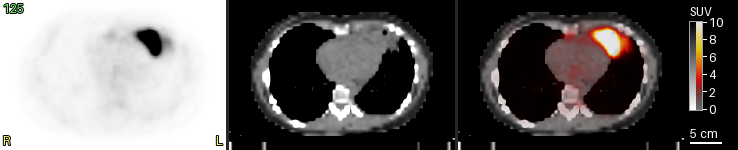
PET/CT with FDG, axial slices, top to bottom.
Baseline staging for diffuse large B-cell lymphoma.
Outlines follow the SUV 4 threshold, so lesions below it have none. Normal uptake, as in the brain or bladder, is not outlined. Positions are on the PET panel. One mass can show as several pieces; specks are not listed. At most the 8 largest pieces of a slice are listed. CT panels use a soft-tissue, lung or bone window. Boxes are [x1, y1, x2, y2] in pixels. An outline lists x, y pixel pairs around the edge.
{"slice": 125, "level": "chest", "tumour": [{"place": "on the left", "outline": [145, 27, 142, 31, 134, 31, 134, 37, 157, 58, 171, 42, 153, 27], "suv_max": 27.3}]}
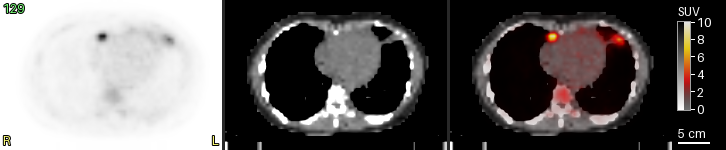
{"slice": 129, "level": "chest", "tumour": [{"place": "on the right", "box": [99, 34, 106, 41], "suv_max": 9.7}, {"place": "on the left", "box": [167, 38, 174, 45], "suv_max": 5.9}]}
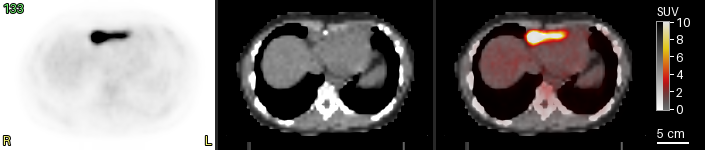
{"slice": 133, "level": "diaphragm", "tumour": [{"place": "on both sides of the midline", "outline": [93, 31, 89, 40, 94, 45, 101, 45, 104, 41, 125, 41, 130, 36, 129, 31], "suv_max": 29.4}]}
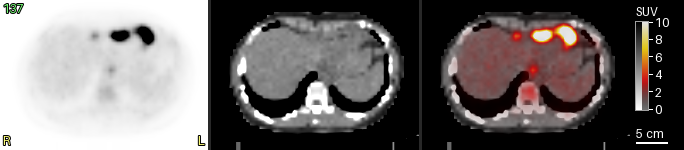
{"slice": 137, "level": "diaphragm", "tumour": [{"place": "on the right", "box": [92, 34, 99, 38], "suv_max": 5.0}, {"place": "on the left", "outline": [141, 24, 131, 31, 110, 31, 109, 37, 113, 41, 129, 41, 130, 36, 134, 34, 145, 48, 153, 44, 153, 31], "suv_max": 26.1}]}
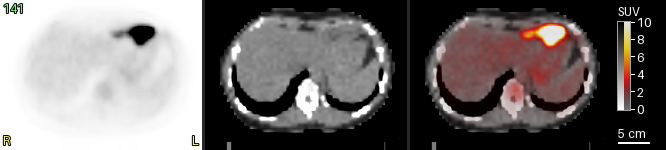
{"slice": 141, "level": "diaphragm", "tumour": [{"place": "on the left", "outline": [134, 24, 125, 31, 114, 31, 113, 37, 125, 35, 134, 40, 138, 48, 143, 48, 158, 31, 150, 24], "suv_max": 27.6}]}
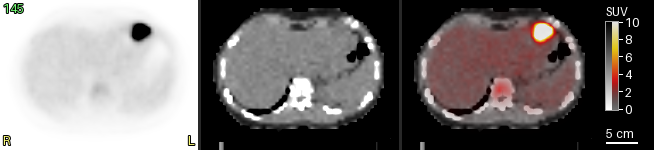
{"slice": 145, "level": "abdomen", "tumour": [{"place": "on the left", "box": [130, 24, 154, 41], "suv_max": 27.2}]}
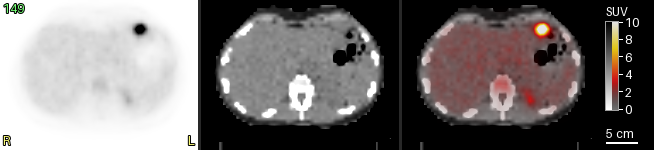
{"slice": 149, "level": "abdomen", "tumour": [{"place": "on the left", "box": [133, 24, 147, 38], "suv_max": 18.1}]}
On these slices: tumour from the chest to the abdomen, on both sides, SUVmax 29.4.